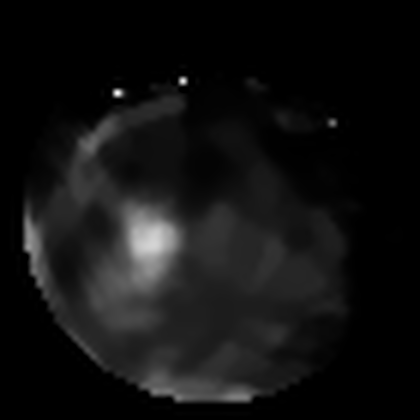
Myocardial perfusion SPECT with Tc-99m sestamibi.
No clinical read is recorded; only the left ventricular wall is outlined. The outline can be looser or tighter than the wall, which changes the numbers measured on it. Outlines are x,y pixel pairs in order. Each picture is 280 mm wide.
The front of the chest is at the top and the patient's left on the right.
Transaxial slice 1 of 6, from the top down, 12 mm apart.
Wall outline [135,210,164,216,179,231,179,242,167,266,152,281,133,279,132,261,126,254,126,219].
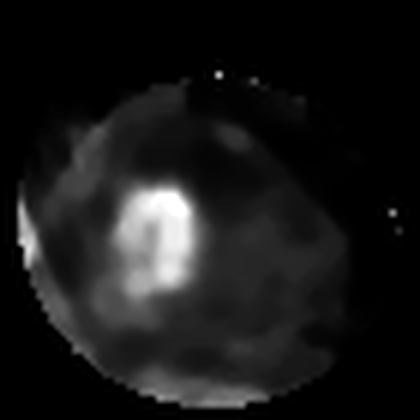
Slice 2.
Wall outline [135,186,176,186,197,213,197,260,191,267,191,278,170,293,153,293,146,299,129,299,120,290,120,273,126,261,114,242,120,207].
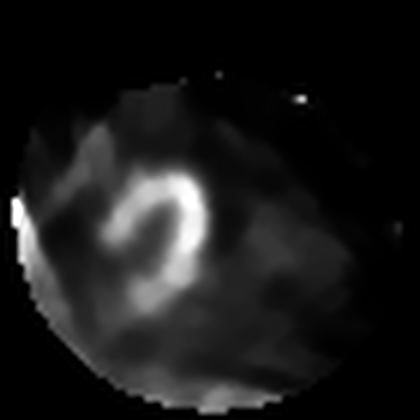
Slice 3.
Wall outline [165,168,182,168,202,182,203,194,209,201,209,236,197,255,195,281,180,289,158,311,141,311,128,299,126,291,141,276,155,273,168,242,168,214,163,209,153,209,131,237,118,243,103,237,102,225,114,212,114,201,132,176,158,174].
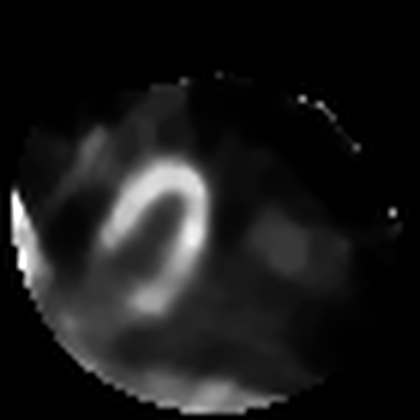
Slice 4.
Wall outline [147,162,188,162,209,189,209,230,203,237,203,248,163,311,135,311,128,301,134,289,152,282,162,272,168,260,168,243,186,212,184,198,171,191,152,204,147,215,112,249,102,242,102,225,120,189].
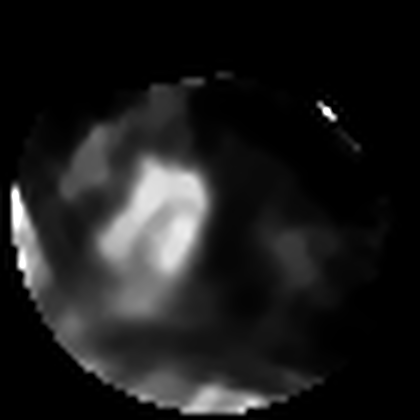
Slice 5.
Wall outline [142,162,176,162,183,168,197,170,209,189,209,212,185,272,163,288,154,309,124,311,120,297,130,283,102,254,102,231,126,200,132,177].
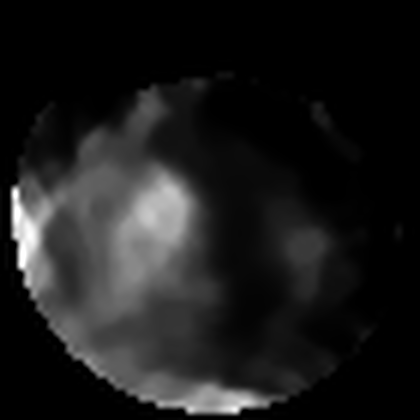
Slice 6.
Wall outline [153,174,170,174,184,182,191,195,191,230,165,268,156,271,134,293,118,293,114,289,114,255,108,248,108,231,128,198].
Outlined in 3D, the left ventricular wall measures 232 mL.